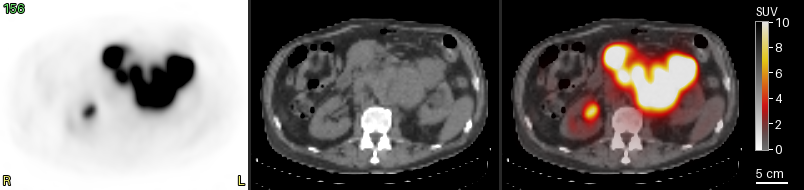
FDG PET/CT cross-sections from the top down: PET, CT and both together.
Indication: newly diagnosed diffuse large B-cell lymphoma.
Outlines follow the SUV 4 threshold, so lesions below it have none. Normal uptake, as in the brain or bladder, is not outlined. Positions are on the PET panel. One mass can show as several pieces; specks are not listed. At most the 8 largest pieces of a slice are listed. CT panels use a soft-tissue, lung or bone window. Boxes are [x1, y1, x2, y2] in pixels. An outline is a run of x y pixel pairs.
Slice 156, abdomen:
- On the right, box [83, 103, 98, 120], SUVmax 9.1
- On both sides of the midline, mainly on the left, outline 115 43 103 48 100 62 119 88 127 88 133 94 135 107 142 113 164 113 170 110 178 96 195 80 195 60 192 57 179 52 169 52 162 62 149 62 144 65 140 60 133 59 133 51 127 45, SUVmax 23.4
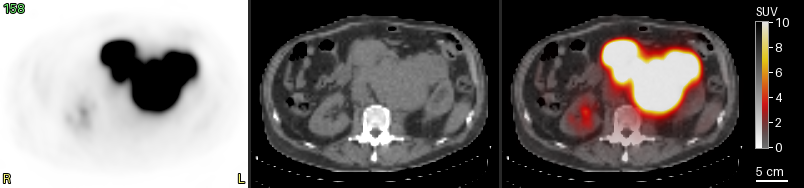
Slice 158, abdomen: tumour on both sides of the midline, mainly on the left, outline 118 38 108 40 100 48 100 64 108 72 110 82 116 88 128 90 130 102 139 113 170 113 180 103 183 92 198 80 198 58 190 50 178 48 168 48 159 55 144 55 132 40, SUVmax 25.7.
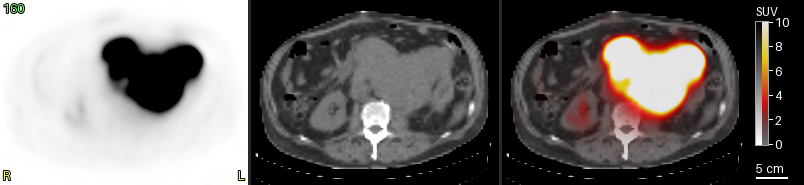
Slice 160, abdomen: tumour on both sides of the midline, mainly on the left, outline 118 35 104 42 100 48 100 62 105 66 110 89 146 115 162 118 172 113 185 97 185 92 198 82 205 65 203 53 189 42 174 42 159 50 149 50 134 37, SUVmax 26.5.
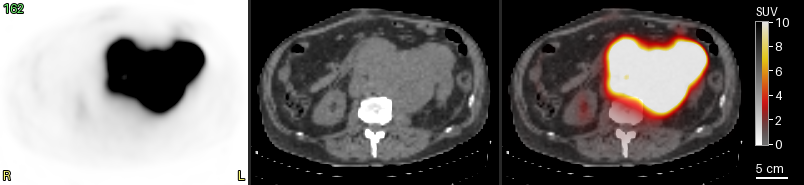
Slice 162, abdomen: tumour on both sides of the midline, mainly on the left, outline 121 35 103 53 105 92 111 98 136 105 154 118 162 118 180 105 188 89 203 72 203 48 197 42 182 37 174 37 166 45 142 45 134 37, SUVmax 26.6.
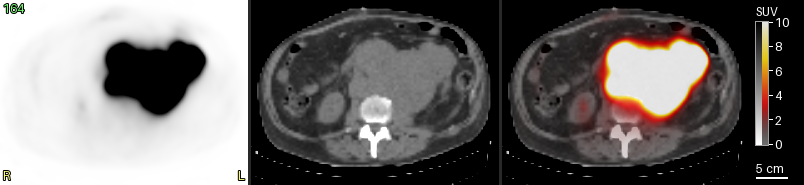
Slice 164, abdomen: tumour on both sides of the midline, mainly on the left, outline 174 37 164 45 142 45 130 40 114 42 103 55 105 97 116 103 134 105 149 118 167 118 185 100 208 64 205 53 194 42, SUVmax 26.3.
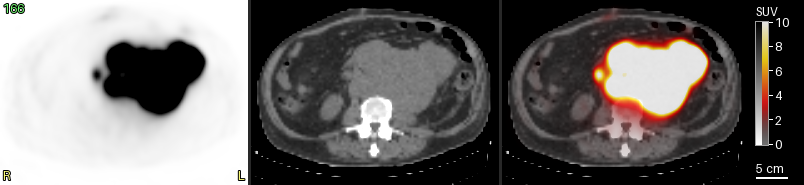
Slice 166, abdomen: tumour on both sides of the midline, mainly on the left, outline 121 40 105 51 103 66 93 68 93 80 111 103 129 103 152 118 167 118 180 107 188 91 203 77 205 55 185 40 168 40 164 45 137 45 130 40, SUVmax 25.2.
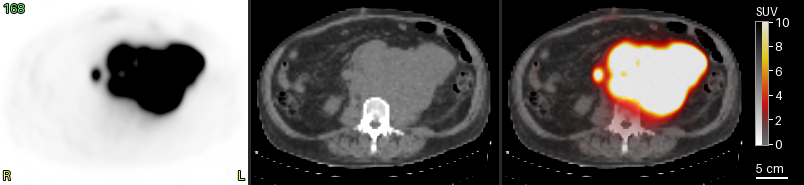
Slice 168, abdomen:
- On the right, box [90, 67, 103, 83], SUVmax 14.3
- On both sides of the midline, mainly on the left, outline 121 40 105 53 103 85 108 97 119 103 127 103 149 118 172 115 203 74 203 53 187 42 147 45 143 42 136 45, SUVmax 24.6
These slices show tumour at the level of the abdomen; the highest SUV on them is 26.6.